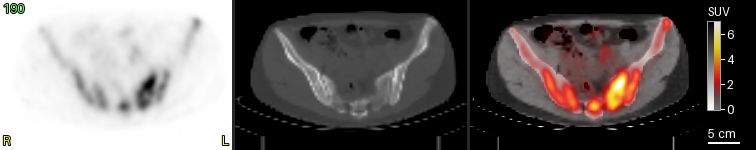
PET/CT with FDG, axial slices, top to bottom.
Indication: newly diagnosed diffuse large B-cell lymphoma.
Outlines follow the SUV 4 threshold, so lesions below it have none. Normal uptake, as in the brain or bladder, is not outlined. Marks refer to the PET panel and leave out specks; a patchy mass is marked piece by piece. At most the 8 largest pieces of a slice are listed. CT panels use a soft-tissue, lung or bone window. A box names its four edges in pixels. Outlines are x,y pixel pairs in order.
Slice 190, pelvis:
- In bone, near the midline, box left=120, top=103, right=127, bottom=110, SUVmax 4.9
- In bone, on the left, outline [151,75,142,84,137,94,140,109,151,102,146,97,155,92,155,76], SUVmax 7.4
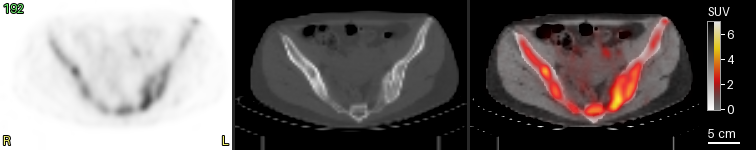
Slice 192, pelvis: tumour in bone, on the left, box left=142, top=93, right=152, bottom=108, SUVmax 5.1.
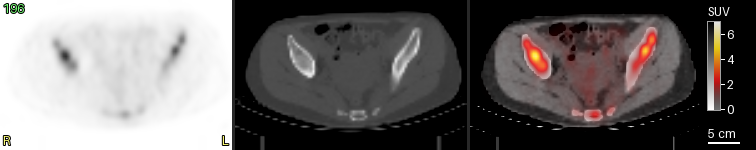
Slice 196, pelvis: tumour in bone, on the right, box left=62, top=50, right=70, bottom=60, SUVmax 5.7.
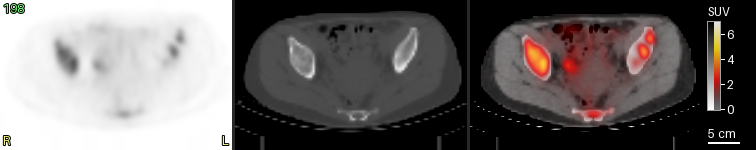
Slice 198, pelvis:
- In bone, on the right, box left=60, top=50, right=67, bottom=58, SUVmax 4.2
- In bone, on the right, box left=70, top=60, right=75, bottom=70, SUVmax 4.7
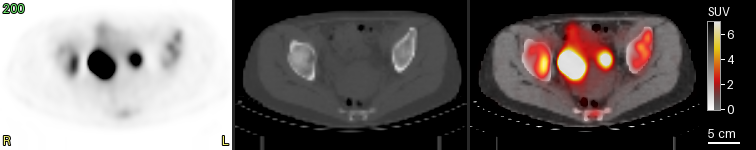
Slice 200, pelvis: tumour in bone, on the right, box left=70, top=55, right=77, bottom=73, SUVmax 6.0.
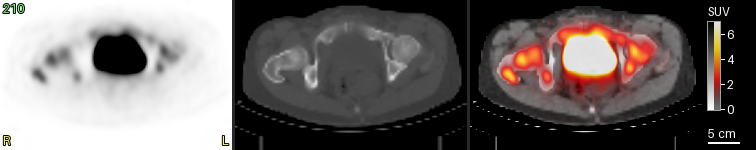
Slice 210, pelvis:
- In bone, on the right, box left=35, top=70, right=45, bottom=80, SUVmax 4.9
- In bone, on the left, box left=157, top=65, right=162, bottom=70, SUVmax 4.3
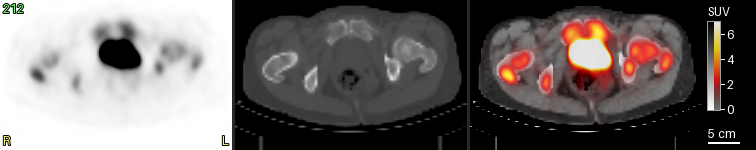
Slice 212, pelvis:
- In bone, on the right, box left=32, top=70, right=42, bottom=80, SUVmax 5.4
- In bone, on the left, box left=157, top=65, right=162, bottom=70, SUVmax 4.2
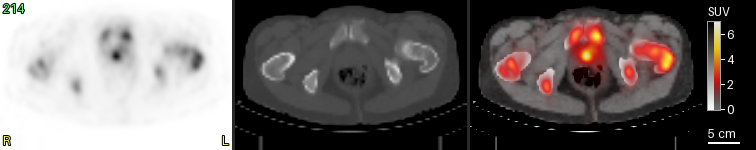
Slice 214, pelvis: tumour in bone, on the left, box left=192, top=53, right=202, bottom=68, SUVmax 5.2.
On these slices: tumour at the level of the pelvis, in bone, on both sides, SUVmax 7.4.